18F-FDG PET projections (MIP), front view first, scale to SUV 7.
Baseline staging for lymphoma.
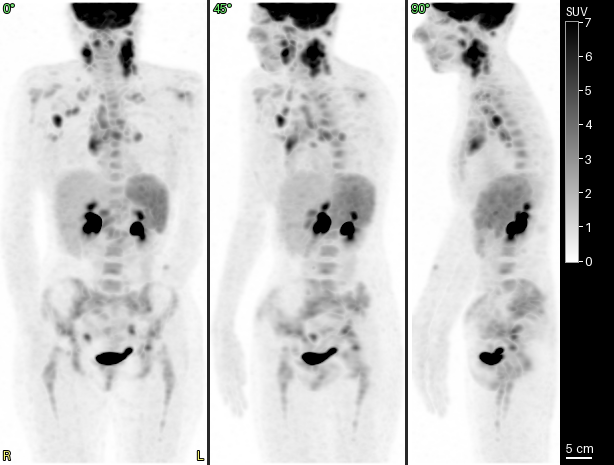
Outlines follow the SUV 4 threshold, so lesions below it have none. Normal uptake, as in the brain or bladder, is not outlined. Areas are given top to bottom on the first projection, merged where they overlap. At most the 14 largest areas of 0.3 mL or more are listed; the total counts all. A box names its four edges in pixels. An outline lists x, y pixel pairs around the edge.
1. Outline [127, 39, 124, 43, 121, 43, 121, 52, 119, 53, 119, 61, 123, 66, 123, 75, 125, 77, 131, 73, 132, 68, 135, 72, 135, 71, 135, 65, 131, 64, 133, 63, 131, 60, 133, 59, 133, 41]: at the level of the neck, on the left, 30 mL, SUVmax 10.5.
2. Outline [85, 45, 81, 52, 85, 61, 91, 63, 91, 56, 93, 54, 89, 45]: at the level of the neck, on the right, 7.2 mL, SUVmax 9.6.
3. Box left=53, top=115, right=61, bottom=127: in the axilla, on the right, 3.4 mL, SUVmax 7.5.
4. Box left=113, top=133, right=119, bottom=139: in the mediastinum, near the midline, 0.6 mL, SUVmax 4.7.
5. Box left=89, top=139, right=101, bottom=151: at the level of the chest, on the right, 4.3 mL, SUVmax 6.4.
6. Box left=85, top=335, right=89, bottom=339: at the level of the pelvis, on the right, 0.5 mL, SUVmax 4.7.
TMTV 47 mL, highest SUV 10.5. Tumour above and below the diaphragm.
Histology: Hodgkin lymphoma.